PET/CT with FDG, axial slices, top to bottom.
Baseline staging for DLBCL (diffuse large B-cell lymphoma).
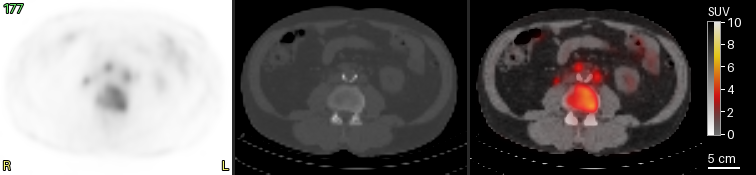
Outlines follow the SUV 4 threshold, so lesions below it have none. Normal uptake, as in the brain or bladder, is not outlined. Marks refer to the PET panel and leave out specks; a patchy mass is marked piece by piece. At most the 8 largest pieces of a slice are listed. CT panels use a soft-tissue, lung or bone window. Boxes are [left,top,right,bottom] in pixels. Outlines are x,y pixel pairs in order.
Slice 177, abdomen: tumour in bone, near the midline, box [107,87,125,110], SUVmax 5.4.
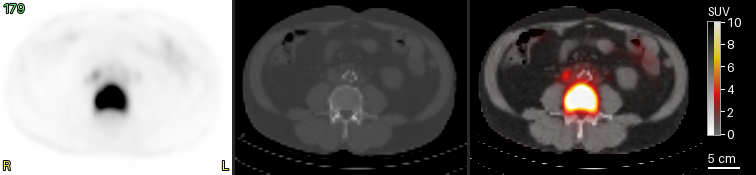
Slice 179, abdomen: tumour in bone, near the midline, outline [106,82,95,93,95,112,106,113,108,110,111,113,126,113,130,101,125,88,116,82], SUVmax 18.6.
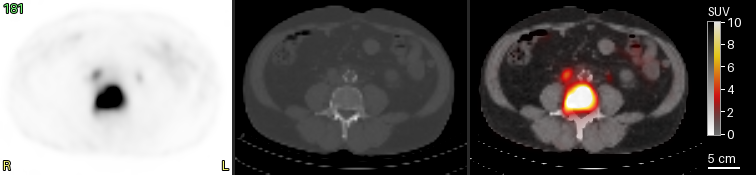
Slice 181, abdomen:
- On the right, box [92,72,100,80], SUVmax 5.0
- In bone, near the midline, outline [109,82,103,85,95,95,96,113,122,110,127,105,125,91,116,82], SUVmax 18.9
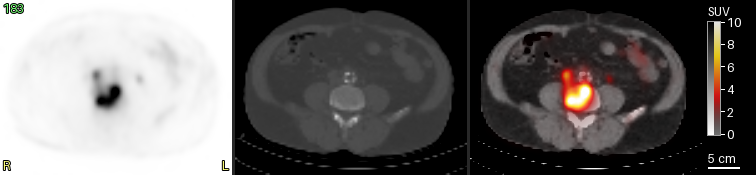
Slice 183, abdomen: tumour in bone, near the midline, outline [95,70,92,77,97,84,95,105,103,110,112,110,120,102,122,88,116,82,103,87,100,84,100,73], SUVmax 13.3.
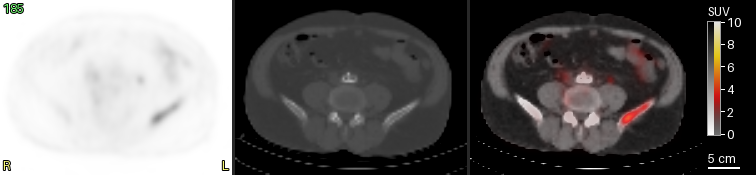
Slice 185, pelvis: tumour in bone, on the left, box [155,115,162,120], SUVmax 4.4.
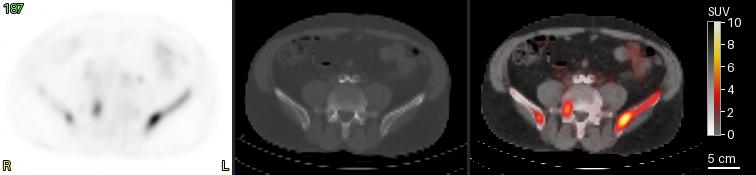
Slice 187, pelvis:
- In bone, on the right, box [67,115,72,120], SUVmax 4.6
- In bone, on the right, box [95,105,100,115], SUVmax 5.0
- In bone, on the left, outline [156,112,147,123,148,128,155,127,160,122,162,113], SUVmax 9.6
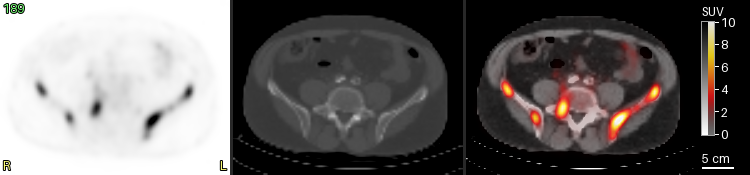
Slice 189, pelvis:
- In bone, on the right, box [37,83,47,95], SUVmax 7.7
- In bone, on the right, box [65,113,73,123], SUVmax 7.0
- In bone, on the right, box [90,100,103,118], SUVmax 9.3
- In bone, on the left, outline [158,109,144,121,144,138,145,139,164,116,164,111], SUVmax 12.2
- In bone, on the left, box [182,85,193,100], SUVmax 9.0
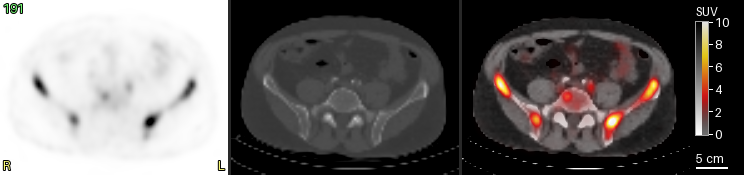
Slice 191, pelvis:
- In bone, on the right, outline [36,75,33,78,35,87,41,95,47,95,48,91,43,81], SUVmax 10.4
- On the right, box [70,115,78,125], SUVmax 6.5
- In bone, on the left, outline [156,113,145,118,143,127,146,130,150,130,158,122,160,115], SUVmax 12.6
- In bone, on the left, outline [188,80,188,86,183,90,181,100,189,98,195,90,195,80], SUVmax 8.4
These slices show tumour from the abdomen to the pelvis, in bone, on both sides; the highest SUV on them is 18.9.